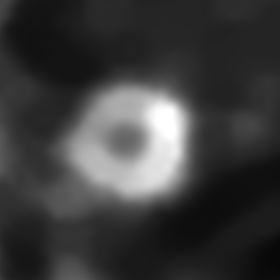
Myocardial perfusion SPECT with Tc-99m sestamibi.
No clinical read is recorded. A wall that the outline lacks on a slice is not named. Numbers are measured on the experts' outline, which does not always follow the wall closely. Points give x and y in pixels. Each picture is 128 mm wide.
Apical short-axis slice.
Anterior wall at x=130, y=103, lateral wall at x=169, y=141, inferior wall at x=130, y=181 and septum at x=85, y=142.
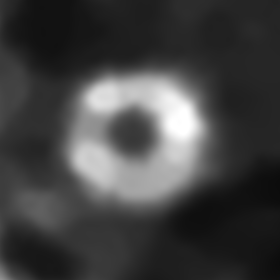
Short axis, mid-ventricle.
Anterior wall at x=139, y=90, lateral wall at x=185, y=137, inferior wall at x=139, y=185 and septum at x=86, y=138.
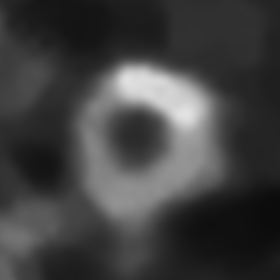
Short axis, basal third.
Anterior wall at x=146, y=83, lateral wall at x=194, y=136, inferior wall at x=146, y=193 and septum at x=90, y=136.
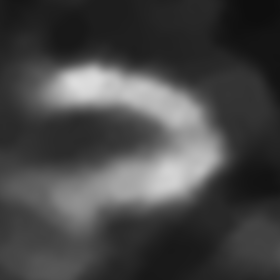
Vertical long-axis slice.
Anterior wall at x=129, y=89, apex at x=196, y=144 and inferior wall at x=129, y=186.
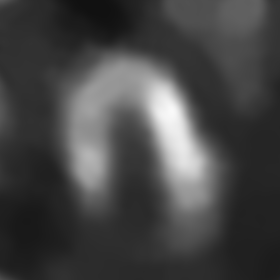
Horizontal long-axis slice.
Apex at x=131, y=80, lateral wall at x=180, y=135 and septum at x=84, y=135.